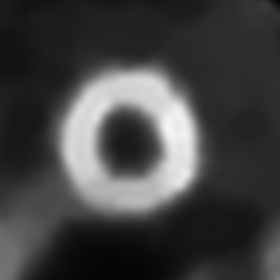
Cardiac SPECT, 99mTc-sestamibi at rest.
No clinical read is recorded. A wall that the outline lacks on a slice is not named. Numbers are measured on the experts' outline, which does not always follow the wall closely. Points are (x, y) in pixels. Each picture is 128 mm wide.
Apical short-axis slice.
Anterior wall at (130, 86), lateral wall at (181, 141), inferior wall at (130, 196) and septum at (76, 141).
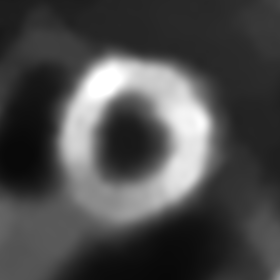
Mid-ventricular short-axis slice.
Anterior wall at (136, 75), lateral wall at (193, 142), inferior wall at (136, 203) and septum at (75, 142).
Mean counts as a share of the ventricle's peak: anterior wall 73%, lateral wall 73%, inferior wall 56% and septum 66%.
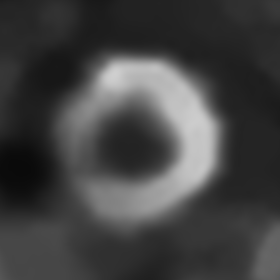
Basal short-axis slice.
Anterior wall at (142, 77), lateral wall at (199, 139), inferior wall at (142, 203) and septum at (75, 139).
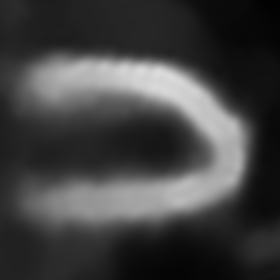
Vertical long-axis slice.
Anterior wall at (135, 77), apex at (225, 138) and inferior wall at (134, 201).
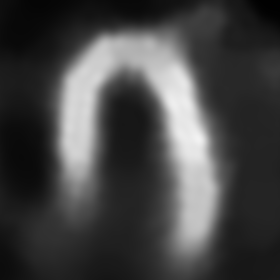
Horizontal long-axis slice.
Apex at (134, 52), lateral wall at (193, 147) and septum at (75, 147).